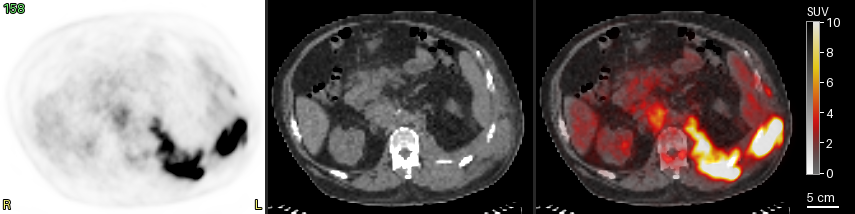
Axial 18F-FDG PET/CT slices; each shows PET in inverted grey, CT and fused PET/CT.
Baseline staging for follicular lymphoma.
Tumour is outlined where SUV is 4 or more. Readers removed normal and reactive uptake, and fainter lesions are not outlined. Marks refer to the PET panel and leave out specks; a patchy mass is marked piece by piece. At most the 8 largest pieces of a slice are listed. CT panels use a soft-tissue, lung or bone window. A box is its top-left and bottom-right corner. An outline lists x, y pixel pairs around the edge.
Slice 158, abdomen: tumour on the right, outline [123, 106, 118, 115, 111, 112, 111, 113, 120, 127, 127, 125, 127, 117, 131, 114], SUVmax 6.2; on the left, outline [154, 117, 153, 123, 148, 130, 158, 142, 155, 157, 161, 163, 161, 171, 174, 178, 184, 178, 187, 181, 198, 181, 204, 178, 206, 168, 201, 164, 201, 160, 204, 157, 204, 148, 199, 148, 192, 155, 188, 150, 182, 150, 165, 130, 161, 129, 161, 121], SUVmax 21.1; on the left, outline [235, 117, 226, 127, 222, 128, 211, 149, 212, 155, 226, 158, 247, 142, 247, 120, 244, 117], SUVmax 18.6.
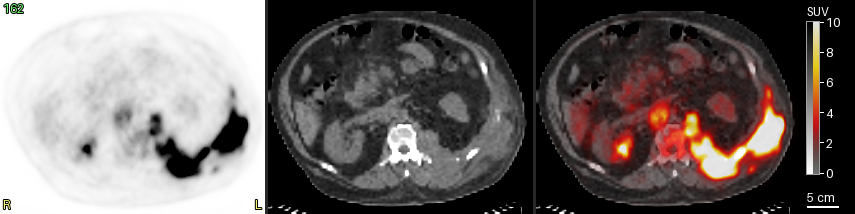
Slice 162, abdomen: tumour on the right, box (115, 107), (133, 127), SUVmax 6.6; on the left, outline [231, 103, 227, 120, 214, 139, 192, 155, 178, 146, 173, 134, 164, 140, 159, 139, 163, 135, 163, 118, 160, 112, 150, 116, 148, 124, 150, 126, 144, 132, 142, 130, 136, 132, 135, 137, 138, 140, 141, 138, 146, 144, 152, 138, 153, 139, 155, 154, 163, 162, 166, 173, 174, 178, 180, 181, 183, 178, 200, 176, 201, 168, 210, 153, 215, 153, 217, 158, 226, 158, 238, 151, 240, 154, 245, 149, 245, 136, 250, 129, 250, 123], SUVmax 23.9; on the left, box (229, 89), (234, 99), SUVmax 6.3.
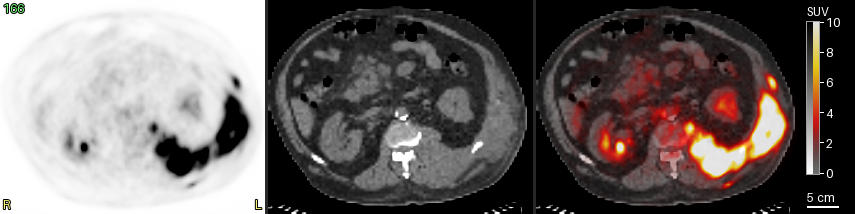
Slice 166, abdomen: tumour on the left, outline [227, 92, 227, 98, 224, 100, 224, 116, 210, 143, 192, 150, 188, 145, 182, 145, 178, 141, 178, 135, 162, 132, 157, 122, 148, 125, 148, 132, 155, 139, 153, 152, 155, 157, 174, 178, 188, 176, 192, 171, 203, 171, 210, 161, 224, 158, 247, 140, 247, 134, 250, 132, 250, 118, 242, 102, 232, 92], SUVmax 22.5; on the left, box (232, 76), (240, 89), SUVmax 10.6.
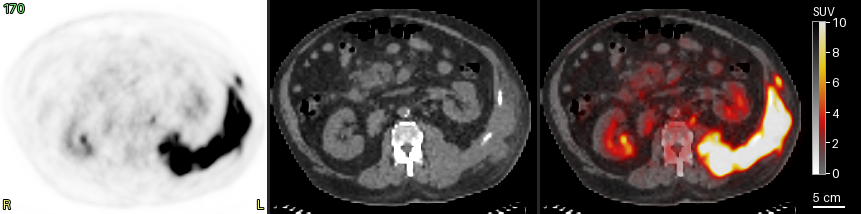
Slice 170, abdomen: tumour on the left, box (150, 117), (155, 125), SUVmax 5.8; on the left, outline [235, 75, 236, 86, 226, 88, 226, 111, 221, 121, 221, 129, 209, 138, 205, 145, 193, 148, 181, 139, 181, 134, 174, 130, 158, 143, 158, 155, 174, 176, 180, 178, 195, 171, 205, 171, 220, 158, 236, 150, 242, 152, 244, 139, 252, 127, 252, 116, 236, 89, 237, 87, 242, 88, 242, 80], SUVmax 22.9.
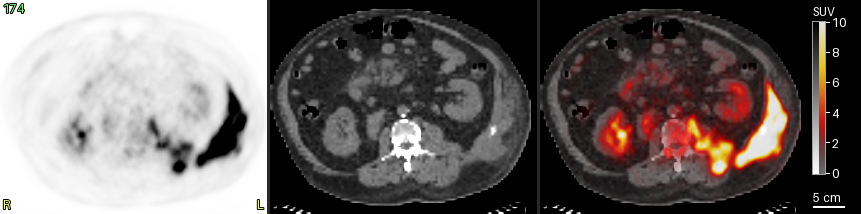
Slice 174, abdomen: tumour on the left, outline [152, 117, 147, 121, 147, 131, 155, 136, 158, 141, 155, 143, 155, 150, 168, 152, 170, 170, 180, 176, 188, 168, 188, 162, 193, 153, 193, 143, 179, 140, 177, 145, 174, 145, 170, 133, 164, 137, 158, 129, 158, 123], SUVmax 16.0; on the left, outline [227, 84, 224, 120, 211, 136, 206, 149, 202, 150, 193, 161, 196, 168, 203, 168, 212, 161, 228, 158, 233, 153, 239, 155, 242, 152, 242, 134, 247, 126, 247, 113, 242, 108, 242, 103, 234, 93, 231, 84], SUVmax 19.4.
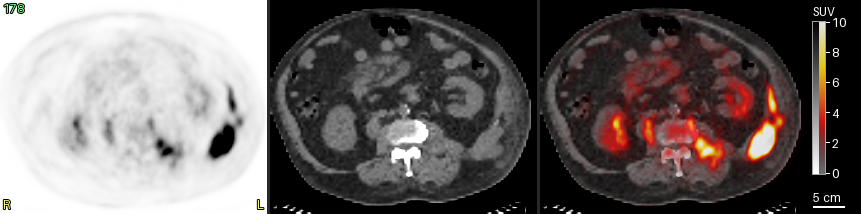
Slice 178, abdomen: tumour on the right, box (104, 120), (112, 143), SUVmax 6.0; in bone, on the left, box (147, 120), (155, 130), SUVmax 5.7; on the left, outline [158, 138, 155, 141, 155, 150, 161, 158, 171, 158, 173, 161, 170, 165, 174, 166, 183, 155, 183, 148, 180, 145, 176, 148, 167, 140], SUVmax 13.1; on the left, outline [237, 116, 232, 125, 225, 122, 211, 138, 209, 158, 212, 161, 229, 155, 234, 147, 236, 130, 245, 121], SUVmax 18.2; on the left, box (229, 87), (236, 112), SUVmax 10.6.
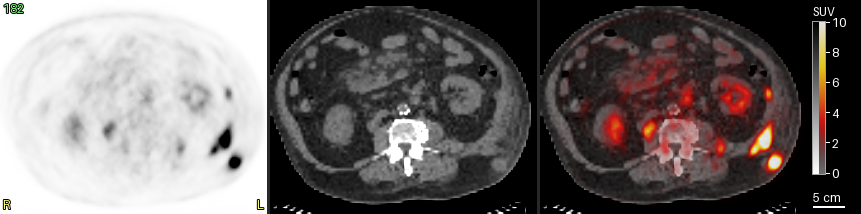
Slice 182, abdomen: tumour on the right, box (104, 122), (114, 138), SUVmax 7.4; on the left, box (178, 145), (183, 153), SUVmax 5.4; on the left, outline [227, 125, 211, 146, 209, 155, 216, 155, 221, 150, 229, 150, 231, 125], SUVmax 16.9; on the left, box (226, 89), (231, 99), SUVmax 6.5; on the left, box (226, 153), (242, 171), SUVmax 18.5.
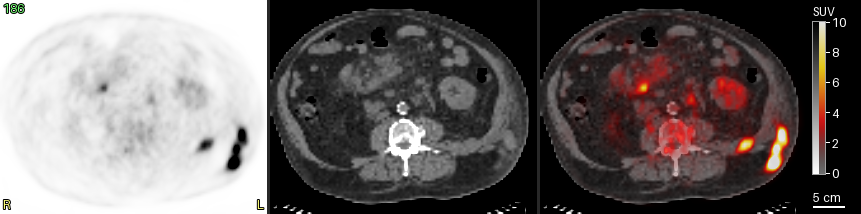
Slice 186, abdomen: tumour on the right, box (97, 84), (107, 92), SUVmax 8.2; on the left, box (198, 138), (214, 153), SUVmax 9.9; on the left, outline [239, 125, 236, 129, 236, 139, 231, 146, 231, 154, 226, 161, 227, 171, 236, 171, 242, 164, 242, 149, 249, 142, 247, 128], SUVmax 19.7.
These slices show tumour at the level of the abdomen, on both sides; the highest SUV on them is 23.9.